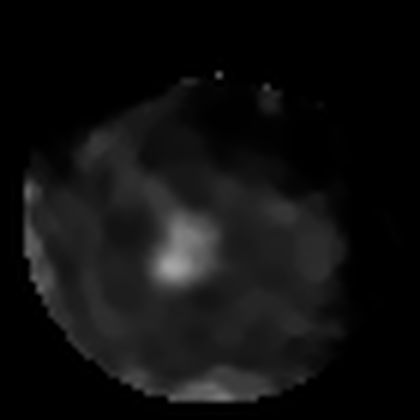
Tc-99m MIBI myocardial perfusion SPECT at rest, CZT camera.
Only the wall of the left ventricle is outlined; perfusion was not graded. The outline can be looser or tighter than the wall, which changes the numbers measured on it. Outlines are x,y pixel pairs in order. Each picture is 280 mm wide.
The front of the chest is at the top and the patient's left on the right.
Transaxial slice 1 of 7, from the top down, 12 mm apart.
Wall outline [172,216,200,216,215,237,215,266,188,287,165,287,150,277,150,255].
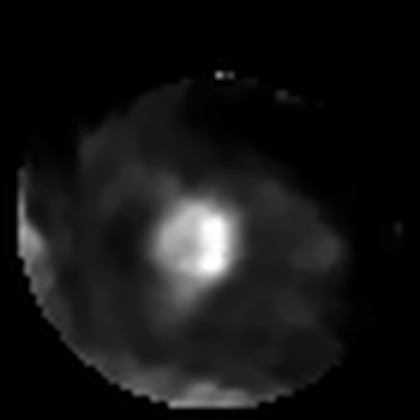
Slice 2.
Wall outline [178,192,218,192,245,213,245,254,239,266,203,303,188,311,177,311,170,305,156,267,144,254,150,225].
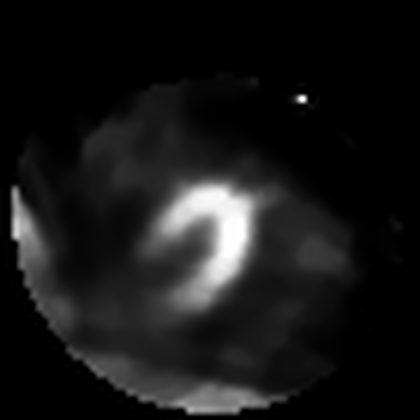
Slice 3.
Wall outline [201,174,230,174,243,186,254,186,261,192,263,218,257,225,257,254,209,309,172,311,168,307,168,291,181,272,191,267,198,244,193,241,176,251,165,251,158,245,146,244,144,237,169,194,177,191,182,181,194,180].
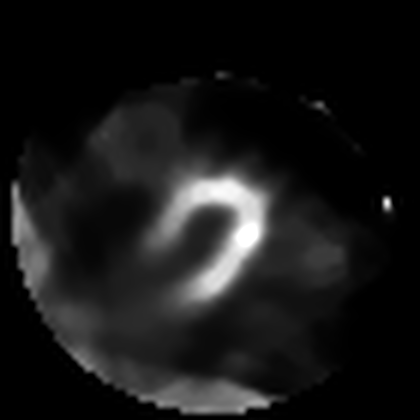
Slice 4.
Wall outline [183,168,242,168,269,190,269,242,255,263,240,272,238,285,230,288,225,298,200,311,177,311,168,302,168,291,186,272,202,263,222,230,220,216,207,209,187,228,183,238,164,251,153,251,144,242,144,231,156,218,162,201,174,188,174,177].
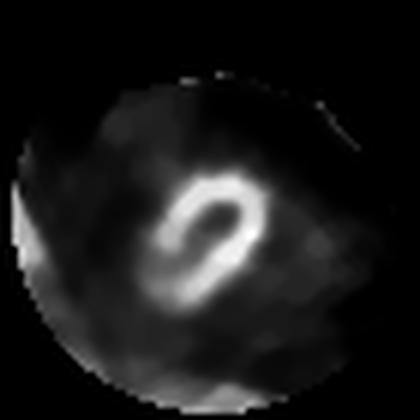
Slice 5.
Wall outline [189,168,251,170,269,189,269,242,255,263,203,309,171,311,164,305,153,305,144,296,145,272,183,269,222,230,240,218,237,210,220,203,193,234,190,250,178,262,147,263,144,231,156,218,175,176].
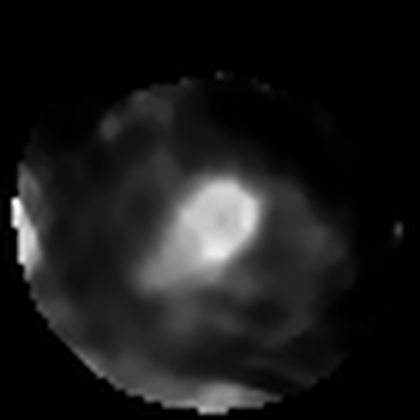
Slice 6.
Wall outline [207,168,230,168,237,174,248,174,258,189,268,194,269,224,263,231,263,241,247,252,244,267,235,265,206,287,148,293,144,289,144,261,150,254,150,237,168,212,175,188,189,185,194,175].
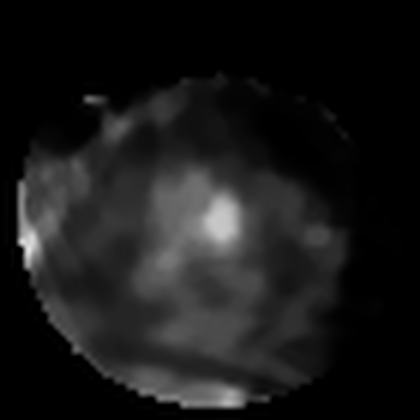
Slice 7.
Wall outline [213,186,230,186,251,207,251,230,224,251,206,250,192,230,192,213].
Outlined in 3D, the left ventricular wall measures 320 mL.